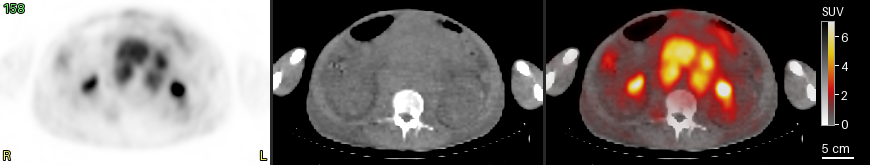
FDG PET/CT cross-sections from the top down: PET, CT and both together.
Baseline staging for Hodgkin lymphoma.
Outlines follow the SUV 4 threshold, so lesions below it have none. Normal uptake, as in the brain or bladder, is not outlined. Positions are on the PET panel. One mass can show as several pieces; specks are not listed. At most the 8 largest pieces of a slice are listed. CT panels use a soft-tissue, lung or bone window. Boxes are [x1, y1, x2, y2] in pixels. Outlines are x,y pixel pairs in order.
Slice 158, abdomen:
- Near the midline, outline [126,40,117,51,120,66,117,69,117,79,121,83,133,76,134,65,142,65,150,57,150,48,144,42], SUVmax 6.1
- On the left, outline [156,52,155,68,147,74,147,84,154,91,163,79,160,74,168,66,165,56,161,52], SUVmax 6.4
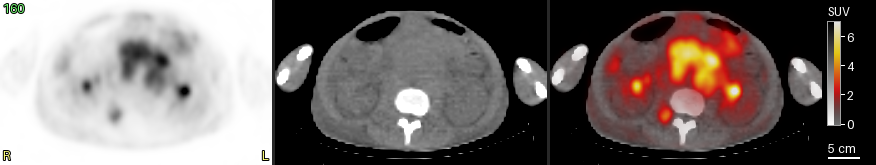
Slice 160, abdomen: tumour near the midline, outline [129,42,120,50,122,74,129,78,138,63,146,63,150,67,147,71,147,82,150,85,159,83,162,85,162,72,170,64,170,58,159,50,153,52,143,42], SUVmax 6.7.
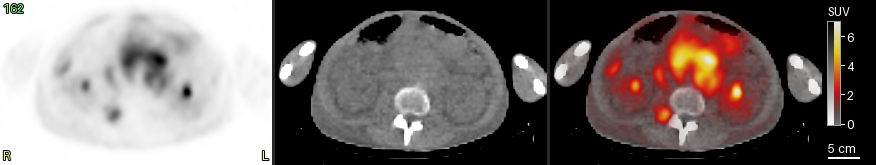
Slice 162, abdomen: tumour mainly on the left, crossing the midline, outline [130,45,125,48,122,67,128,70,135,67,139,60,143,60,150,68,147,71,147,82,151,83,156,78,161,78,163,86,164,85,165,78,162,76,162,72,167,65,167,58,159,50,144,50,137,45], SUVmax 7.2.
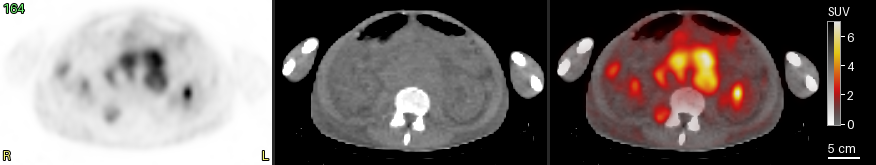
Slice 164, abdomen:
- Near the midline, box [120, 52, 137, 75], SUVmax 5.8
- On the left, outline [145,50,142,57,150,71,145,80,151,88,158,85,162,88,167,85,165,73,162,71,165,58,159,50], SUVmax 6.9
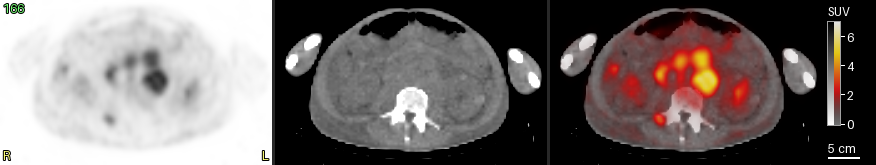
Slice 166, abdomen:
- Near the midline, box [127, 58, 132, 65], SUVmax 4.3
- On the left, outline [148,52,145,55,145,62,152,69,145,75,145,82,150,90,161,93,167,85,167,78,162,70,157,68,157,53], SUVmax 5.8
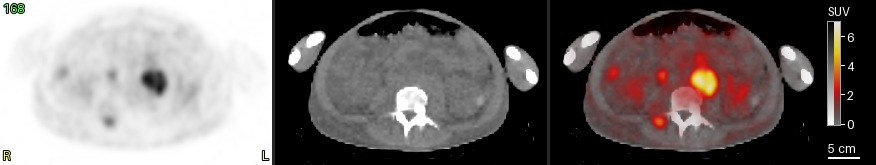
Slice 168, abdomen: tumour on the left, outline [150,70,142,76,142,84,162,95,167,85,165,76,161,72], SUVmax 6.5.
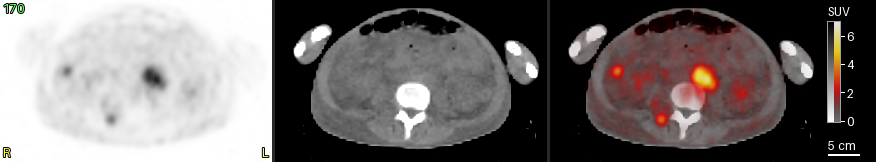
Slice 170, abdomen: tumour on the left, box [145, 70, 162, 85], SUVmax 6.2.
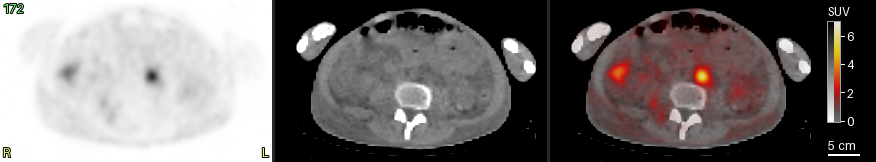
Slice 172, abdomen: tumour on the left, box [147, 72, 157, 82], SUVmax 6.0.
These slices show tumour at the level of the abdomen; the highest SUV on them is 7.2.